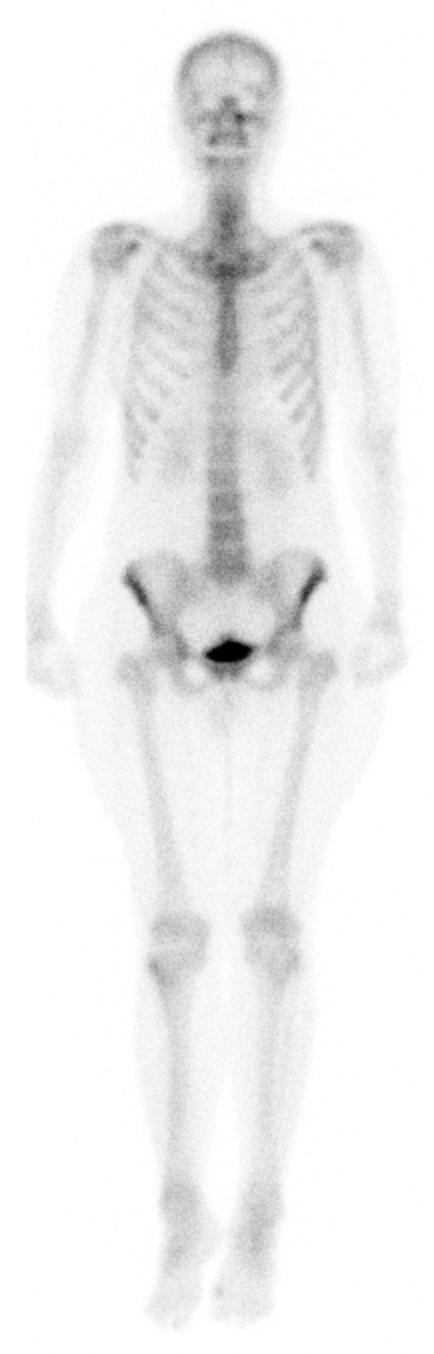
Anterior.
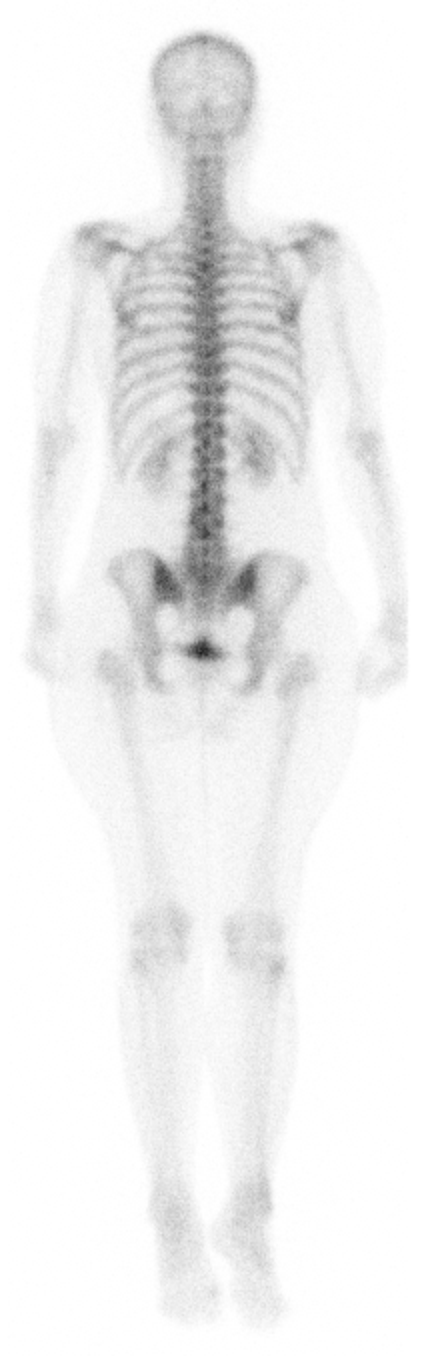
Posterior.
Planar whole-body bone scan, 99mTc-MDP.
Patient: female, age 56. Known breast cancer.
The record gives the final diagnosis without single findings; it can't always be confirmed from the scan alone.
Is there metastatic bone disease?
No bone metastases.